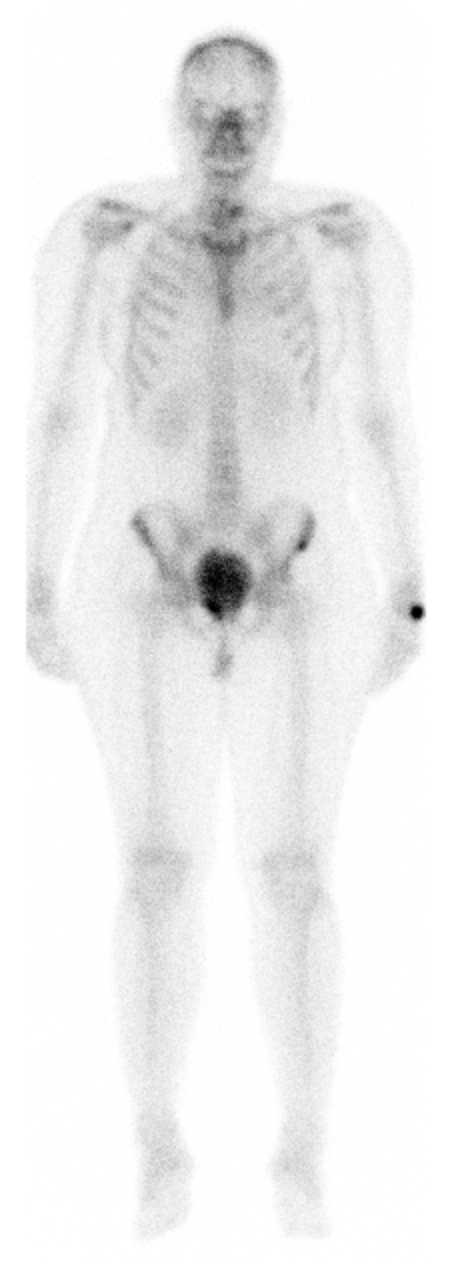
Anterior.
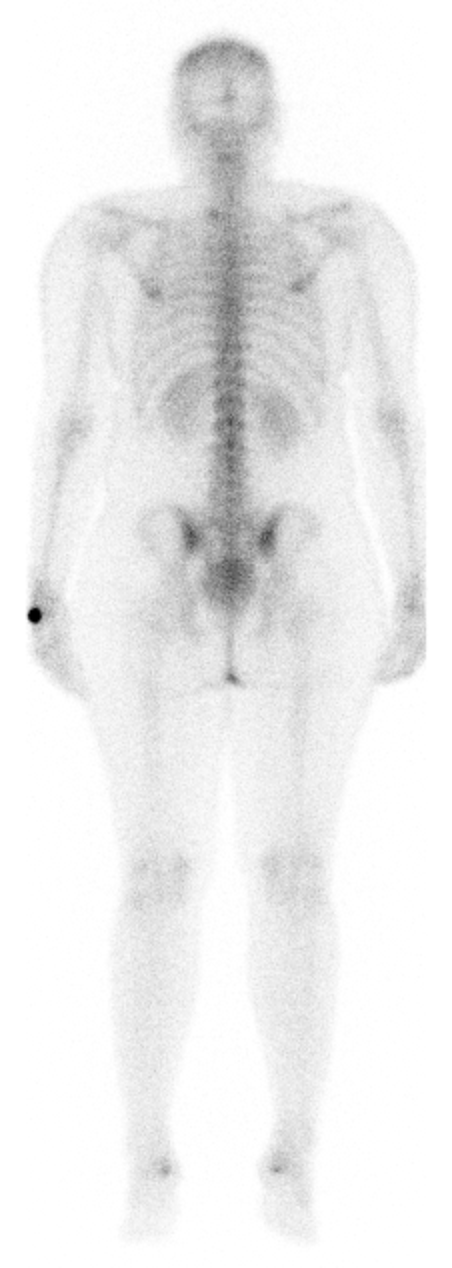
Posterior.
Planar whole-body bone scan, 99mTc-MDP.
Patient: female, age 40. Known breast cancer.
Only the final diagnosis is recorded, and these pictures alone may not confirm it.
Nuclear physician's diagnosis: bone metastases.